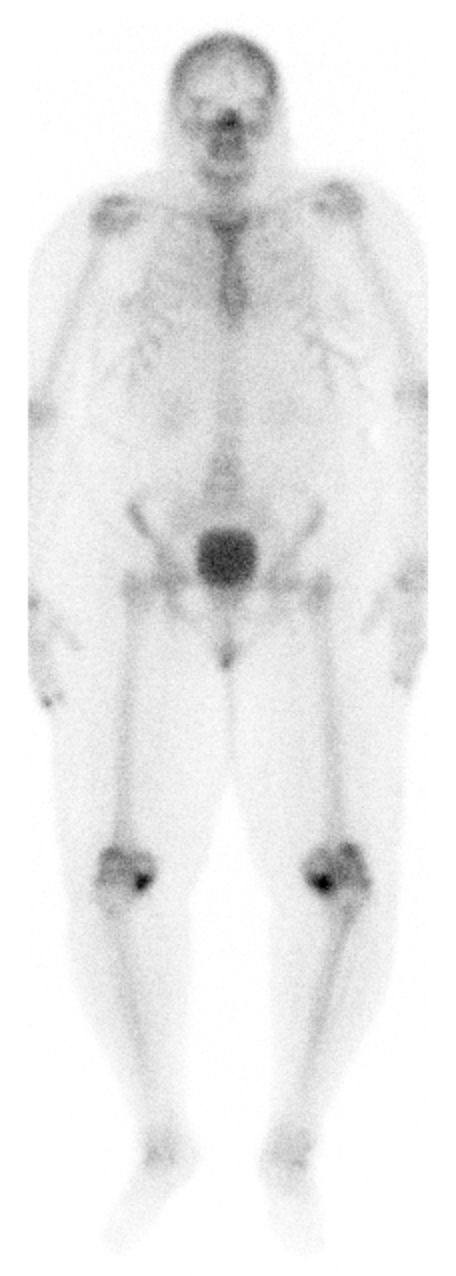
Anterior.
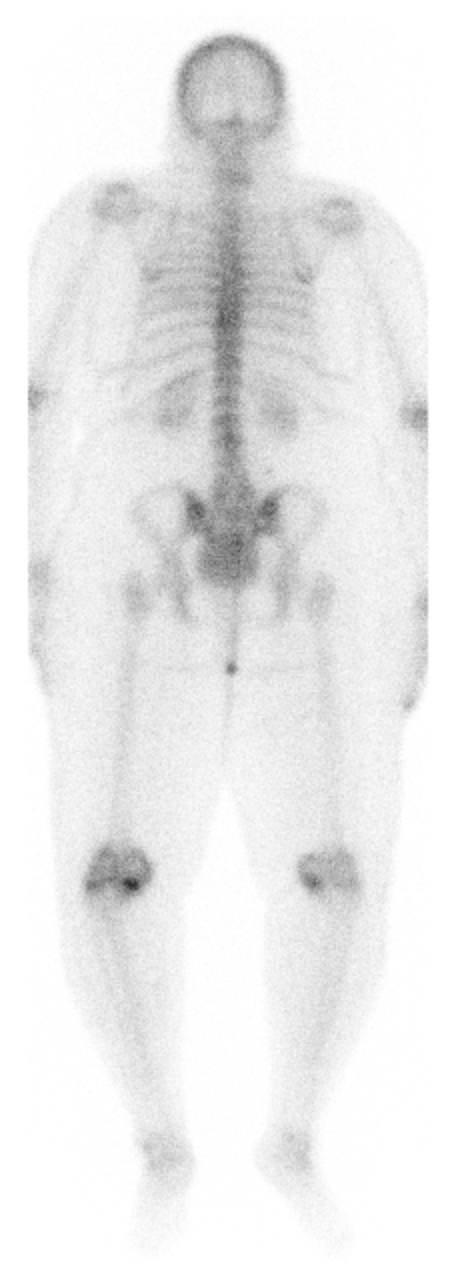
Posterior.
Planar whole-body bone scan, 99mTc-MDP.
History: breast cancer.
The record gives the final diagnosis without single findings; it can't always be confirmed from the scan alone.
Conclusion: no bone metastases.